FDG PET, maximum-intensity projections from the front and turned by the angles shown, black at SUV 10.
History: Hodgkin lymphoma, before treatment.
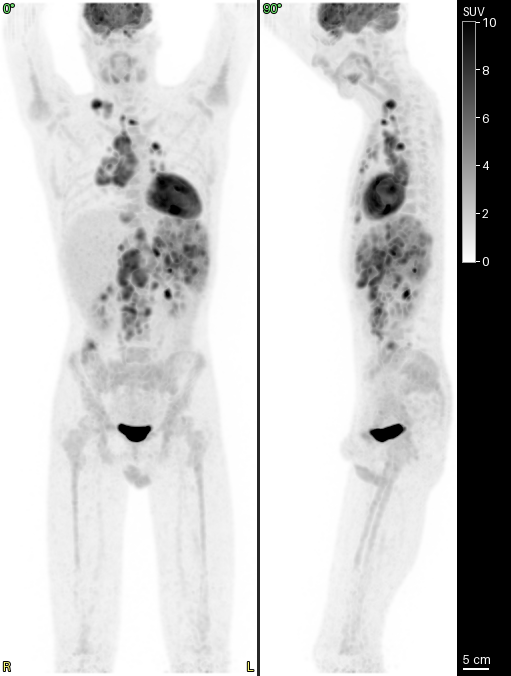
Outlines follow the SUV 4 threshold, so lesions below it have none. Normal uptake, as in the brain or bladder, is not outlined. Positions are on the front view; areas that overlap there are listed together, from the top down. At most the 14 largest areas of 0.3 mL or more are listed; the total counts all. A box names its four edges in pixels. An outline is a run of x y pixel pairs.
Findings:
At the level of the lower neck and thoracic inlet, on the right: 6.8 mL, SUVmax 11.0, box left=92, top=99, right=112, bottom=113.
In the mediastinum, on the right: 0.8 mL, SUVmax 7.4, box left=120, top=115, right=126, bottom=121.
At the level of the chest, near the midline: 1.7 mL, SUVmax 9.5, box left=128, top=119, right=138, bottom=125.
From the chest to the diaphragm, on the right: 74 mL, SUVmax 8.5, outline 122 131 119 137 114 139 114 149 124 157 120 161 116 157 112 157 111 159 104 159 102 161 102 166 98 169 98 176 96 177 98 185 110 185 113 183 118 187 126 187 126 184 134 175 134 168 138 159 132 152 132 147 130 146 132 139 126 134 126 131.
At the level of the chest, on the left: 3.3 mL, SUVmax 10.2, box left=152, top=143, right=160, bottom=151.
At the level of the abdomen, on both sides of the midline, mainly on the left: 384 mL, SUVmax 10.5, outline 190 224 194 226 198 224 202 228 198 232 194 230 192 234 192 240 198 244 200 238 206 240 204 242 208 254 208 264 204 268 204 274 196 276 192 284 180 280 184 276 182 270 178 272 178 278 174 276 166 278 170 274 164 270 162 256 154 258 156 266 148 274 146 286 138 288 134 286 134 292 138 294 138 302 144 300 146 302 144 306 150 308 152 312 146 318 136 318 136 322 140 320 142 332 138 332 134 324 128 326 134 334 126 340 128 330 122 328 124 322 122 308 130 306 132 298 130 296 130 300 122 300 122 288 118 284 118 270 122 256 138 246 138 240 134 238 138 230 144 230 146 234 146 240 142 242 142 246 144 248 146 244 152 250 154 238 160 234 158 232 164 230 178 236 184 230 184 226.
At the level of the abdomen, on the right: 1.6 mL, SUVmax 7.2, box left=118, top=245, right=124, bottom=251.
Impression: Total metabolic tumour volume (TMTV) 472 mL; SUVmax 11.0. Tumour above and below the diaphragm.